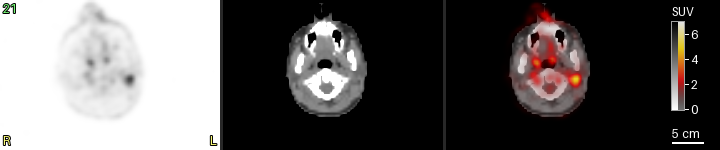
Axial 18F-FDG PET/CT slices; each shows PET in inverted grey, CT and fused PET/CT.
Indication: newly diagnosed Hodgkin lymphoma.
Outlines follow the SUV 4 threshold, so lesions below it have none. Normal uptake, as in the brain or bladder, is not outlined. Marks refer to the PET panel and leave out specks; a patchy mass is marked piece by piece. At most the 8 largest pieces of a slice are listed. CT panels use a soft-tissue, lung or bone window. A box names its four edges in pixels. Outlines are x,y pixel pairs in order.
Slice 21, neck: tumour on the left, box left=127, top=75, right=133, bottom=83, SUVmax 5.2.
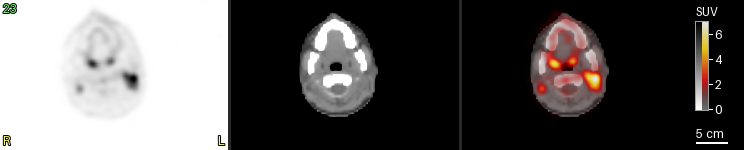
Slice 23, neck: tumour on the left, box left=123, top=73, right=138, bottom=88, SUVmax 7.8.
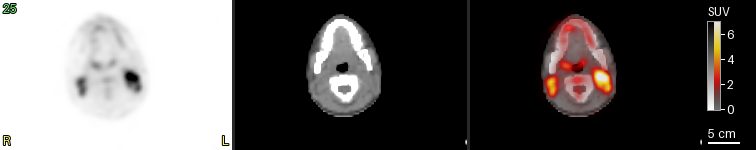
Slice 25, neck:
- On the right, box left=77, top=78, right=85, bottom=93, SUVmax 5.3
- On the left, box left=125, top=70, right=140, bottom=90, SUVmax 8.6
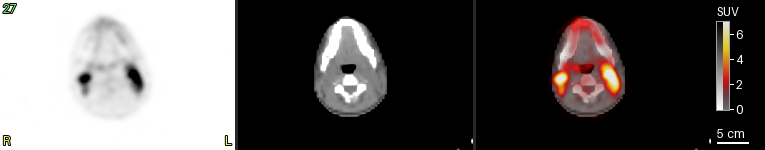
Slice 27, neck:
- On the right, box left=78, top=72, right=90, bottom=87, SUVmax 9.1
- On the left, box left=127, top=65, right=143, bottom=92, SUVmax 10.5
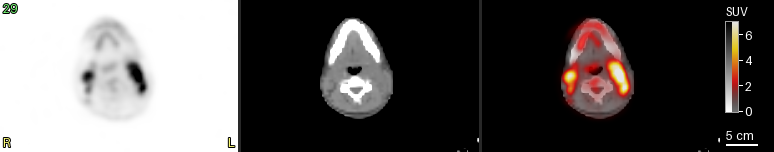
Slice 29, neck:
- On the right, box left=83, top=72, right=93, bottom=82, SUVmax 7.1
- On the left, box left=128, top=62, right=145, bottom=92, SUVmax 8.8
These slices show tumour at the level of the neck, on both sides; the highest SUV on them is 10.5.